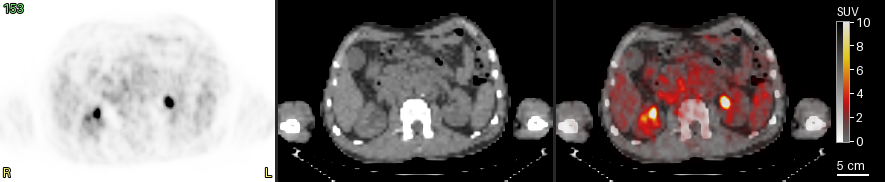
Axial 18F-FDG PET/CT slices; each shows PET in inverted grey, CT and fused PET/CT.
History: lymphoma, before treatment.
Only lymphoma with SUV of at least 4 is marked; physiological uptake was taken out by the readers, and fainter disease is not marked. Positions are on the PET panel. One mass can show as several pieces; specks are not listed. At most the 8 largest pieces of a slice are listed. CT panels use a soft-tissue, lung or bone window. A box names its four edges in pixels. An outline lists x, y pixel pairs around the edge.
Slice 153, abdomen: tumour on the right, box left=123, top=79, right=126, bottom=85, SUVmax 4.3.
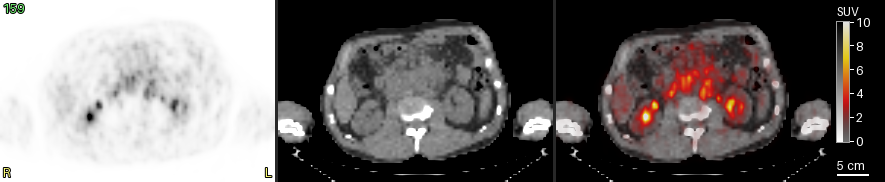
Slice 159, abdomen: tumour on the right, box left=114, top=82, right=120, bottom=97, SUVmax 6.3; on the right, box left=126, top=76, right=135, bottom=88, SUVmax 6.8; on the left, outline [150, 79, 143, 93, 148, 101, 148, 100, 149, 90, 155, 87, 155, 80], SUVmax 6.1.
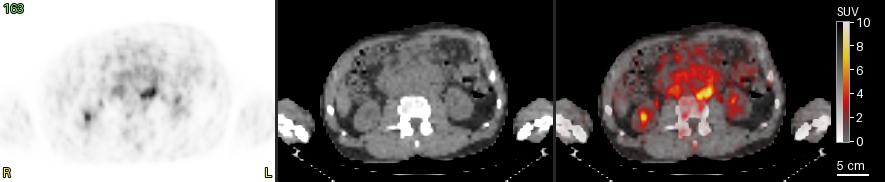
Slice 163, abdomen: tumour on the right, box left=111, top=85, right=123, bottom=97, SUVmax 4.9; on the right, box left=120, top=73, right=126, bottom=76, SUVmax 4.1; on the left, outline [156, 75, 150, 88, 140, 92, 141, 100, 151, 100, 158, 93, 157, 75], SUVmax 9.8.
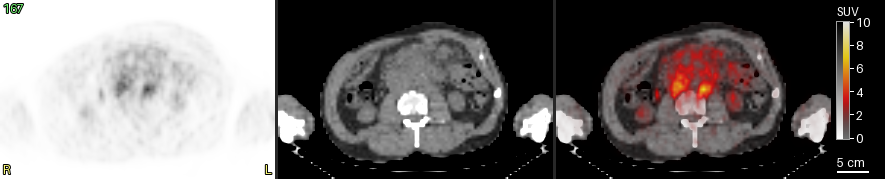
Slice 167, abdomen: tumour on the right, outline [121, 73, 117, 83, 118, 97, 129, 90, 132, 84, 131, 79, 130, 78, 128, 85, 123, 81, 126, 74], SUVmax 6.3; on the left, box left=143, top=85, right=155, bottom=97, SUVmax 7.7.
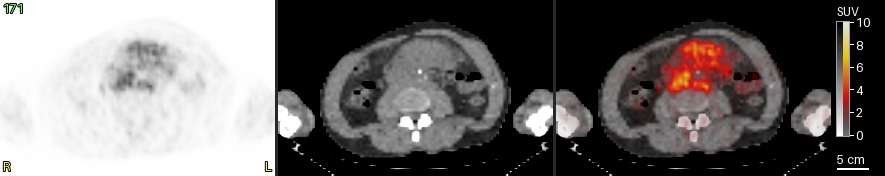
Slice 171, abdomen: tumour on the right, outline [130, 70, 117, 77, 115, 88, 122, 91, 128, 85, 132, 87, 135, 72], SUVmax 7.2; mainly on the left, crossing the midline, outline [135, 41, 129, 47, 129, 52, 137, 51, 140, 60, 138, 67, 146, 67, 149, 60, 146, 62, 143, 59, 142, 53, 160, 56, 164, 52, 163, 47, 162, 46, 160, 53, 158, 51, 157, 44, 142, 44], SUVmax 6.2; on the left, box left=137, top=82, right=152, bottom=91, SUVmax 6.3; on the left, box left=155, top=59, right=161, bottom=65, SUVmax 5.2.
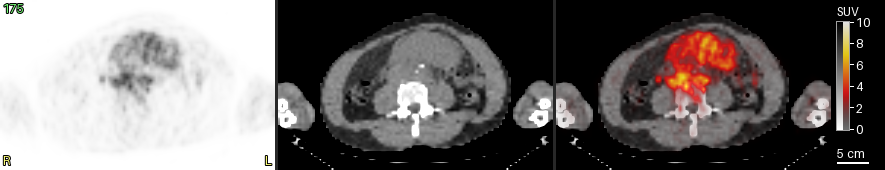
Slice 175, abdomen: tumour near the midline, outline [127, 64, 118, 79, 111, 80, 115, 88, 124, 85, 130, 91, 135, 87, 132, 82, 134, 79, 142, 85, 144, 82, 147, 85, 152, 84, 151, 76, 136, 76, 132, 72, 134, 68, 127, 70, 127, 65], SUVmax 7.7; on the right, box left=117, top=44, right=123, bottom=47, SUVmax 4.4; mainly on the left, crossing the midline, outline [141, 32, 136, 38, 132, 38, 135, 45, 129, 47, 126, 55, 133, 50, 140, 52, 140, 38, 143, 42, 141, 58, 144, 64, 149, 64, 149, 52, 154, 50, 152, 61, 155, 64, 175, 70, 178, 50, 168, 61, 161, 59, 160, 62, 158, 54, 163, 56, 167, 52, 160, 41, 155, 39, 158, 36, 154, 32, 144, 41, 143, 37, 146, 33], SUVmax 6.7.
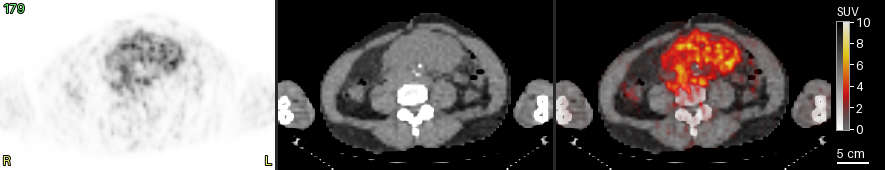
Slice 179, abdomen: tumour on the right, box left=111, top=50, right=117, bottom=56, SUVmax 4.1; on the right, outline [123, 59, 123, 63, 117, 70, 123, 75, 120, 81, 122, 84, 111, 83, 112, 88, 119, 91, 124, 85, 128, 88, 132, 84, 134, 72, 129, 69, 131, 65], SUVmax 6.6; on both sides of the midline, mainly on the left, outline [139, 32, 127, 44, 117, 45, 121, 50, 140, 51, 136, 58, 132, 56, 133, 62, 148, 59, 149, 64, 157, 62, 163, 65, 168, 73, 184, 61, 180, 47, 179, 47, 178, 54, 169, 62, 167, 59, 172, 50, 167, 48, 166, 44, 158, 45, 161, 48, 158, 51, 161, 57, 157, 59, 152, 54, 155, 49, 152, 39], SUVmax 8.7; near the midline, box left=135, top=79, right=140, bottom=82, SUVmax 6.6; on the left, box left=143, top=76, right=152, bottom=85, SUVmax 6.4; on the left, box left=167, top=38, right=175, bottom=47, SUVmax 4.8.
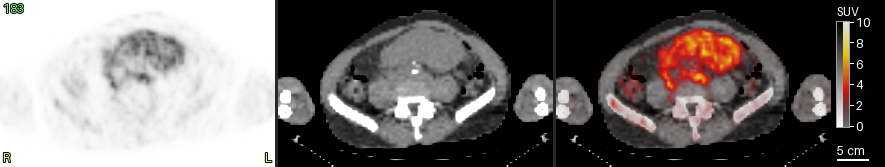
Slice 183, pelvis: tumour on both sides of the midline, outline [147, 29, 145, 35, 136, 32, 125, 41, 121, 38, 120, 46, 113, 56, 111, 53, 105, 54, 108, 60, 106, 67, 117, 64, 114, 57, 125, 44, 129, 46, 127, 56, 128, 57, 131, 50, 139, 56, 142, 48, 143, 57, 147, 59, 154, 56, 164, 66, 164, 70, 169, 70, 176, 63, 177, 58, 178, 63, 184, 64, 184, 47, 175, 38, 161, 39, 165, 50, 168, 47, 173, 49, 168, 56, 158, 48, 158, 36], SUVmax 7.7; on the right, box left=105, top=70, right=117, bottom=91, SUVmax 7.0; on the right, box left=126, top=70, right=129, bottom=76, SUVmax 4.4; near the midline, box left=135, top=73, right=149, bottom=85, SUVmax 7.5; on the left, box left=155, top=64, right=158, bottom=70, SUVmax 5.2.
On these slices: tumour from the abdomen to the pelvis, on both sides, SUVmax 9.8.
Histology: follicular lymphoma.